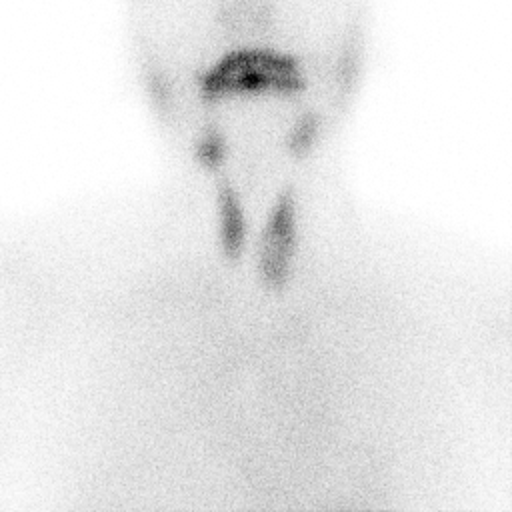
Planar thyroid scintigraphy, 99mTc-pertechnetate.
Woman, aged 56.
Anterior view.
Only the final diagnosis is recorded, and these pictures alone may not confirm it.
Impression: nodule with decreased uptake (cold nodule).